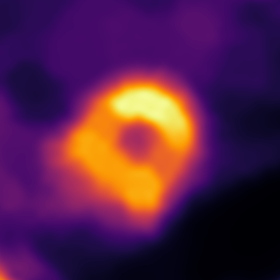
Tc-99m MIBI myocardial perfusion SPECT at rest, CZT camera.
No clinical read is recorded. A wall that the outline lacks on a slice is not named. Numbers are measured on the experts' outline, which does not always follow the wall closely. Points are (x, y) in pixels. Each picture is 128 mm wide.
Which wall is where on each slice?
Short axis, apical third.
Anterior wall at (129, 99), lateral wall at (177, 144), inferior wall at (129, 190) and septum at (83, 144).
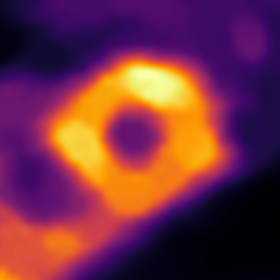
Mid-ventricular short-axis slice.
Anterior wall at (132, 78), lateral wall at (196, 137), inferior wall at (132, 196) and septum at (71, 136).
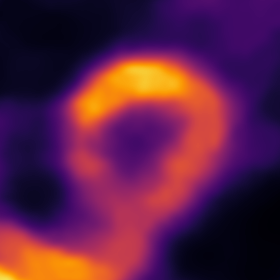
Short axis, basal third.
Anterior wall at (146, 77), lateral wall at (203, 141), inferior wall at (146, 208) and septum at (81, 141).
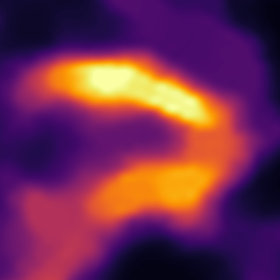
Vertical long-axis slice.
Anterior wall at (131, 79), apex at (214, 140) and inferior wall at (131, 194).
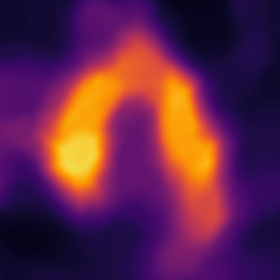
Horizontal long-axis slice.
Apex at (135, 64), lateral wall at (193, 142) and septum at (73, 142).